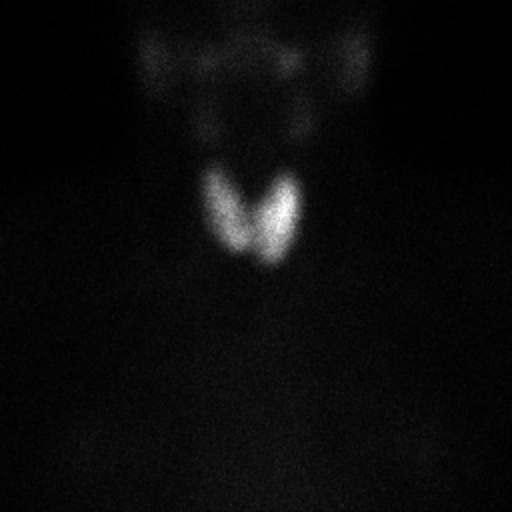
Anterior view.
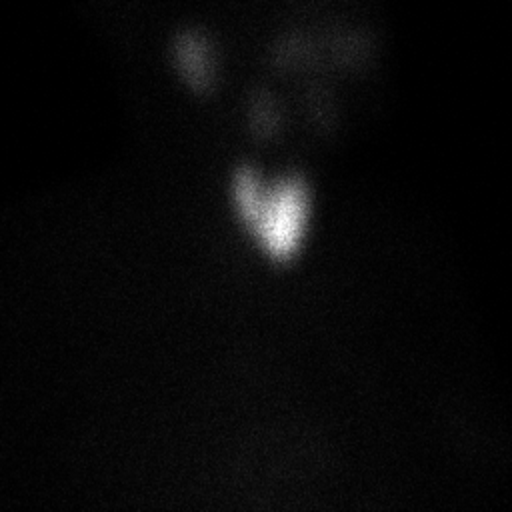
Right anterior oblique view.
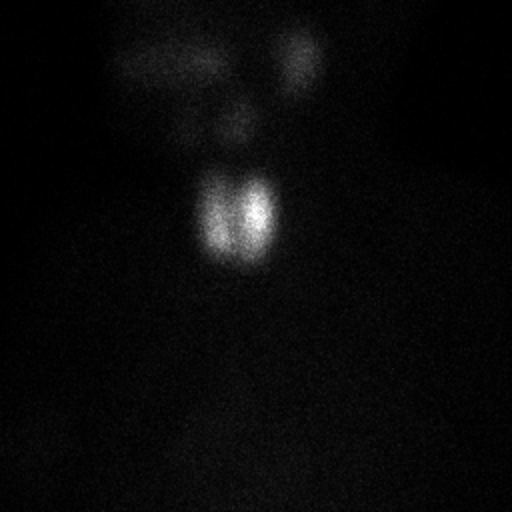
Left anterior oblique view.
Thyroid scintigraphy with Tc-99m pertechnetate.
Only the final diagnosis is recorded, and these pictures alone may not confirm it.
{"views": ["anterior", "right anterior oblique", "left anterior oblique"], "diagnosis": "diffuse goiter"}